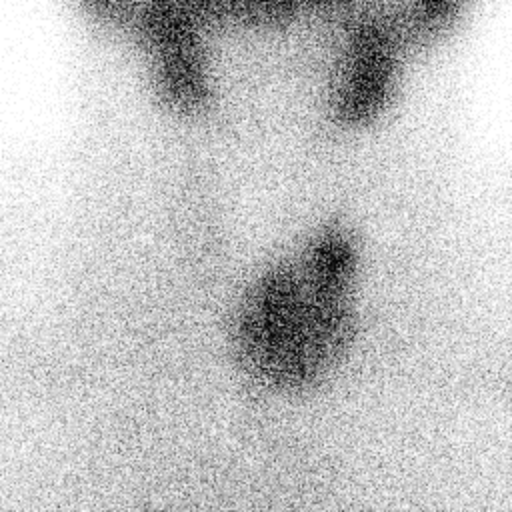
Planar thyroid scintigraphy, 99mTc-pertechnetate.
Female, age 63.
Anterior view.
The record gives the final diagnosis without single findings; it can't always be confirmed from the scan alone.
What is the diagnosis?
Multinodular goiter.